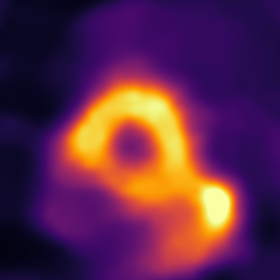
Tc-99m MIBI myocardial perfusion SPECT, CZT camera.
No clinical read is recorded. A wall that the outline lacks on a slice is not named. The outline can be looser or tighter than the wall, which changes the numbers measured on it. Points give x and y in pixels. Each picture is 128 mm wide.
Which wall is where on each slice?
Apical short-axis slice.
Anterior wall at x=134, y=99, lateral wall at x=173, y=143, inferior wall at x=134, y=190 and septum at x=85, y=143.
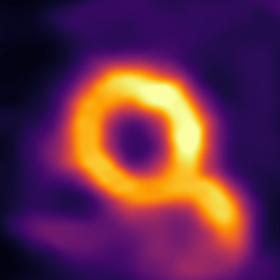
Mid-ventricular short-axis slice.
Anterior wall at x=137, y=85, lateral wall at x=190, y=138, inferior wall at x=137, y=193 and septum at x=84, y=138.
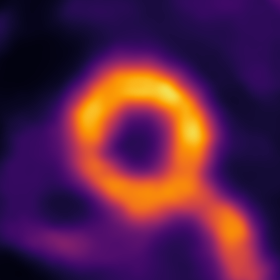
Basal short-axis slice.
Anterior wall at x=140, y=84, lateral wall at x=193, y=142, inferior wall at x=140, y=200 and septum at x=85, y=142.
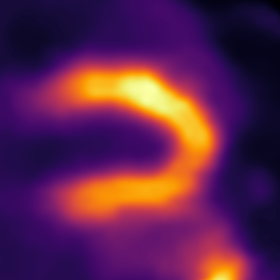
Vertical long axis.
Anterior wall at x=135, y=87, apex at x=198, y=138 and inferior wall at x=135, y=193.
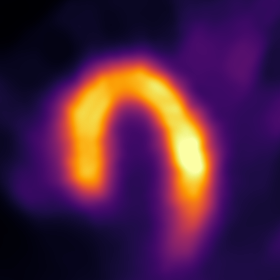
Horizontal long axis.
Apex at x=136, y=81, lateral wall at x=190, y=146 and septum at x=84, y=146.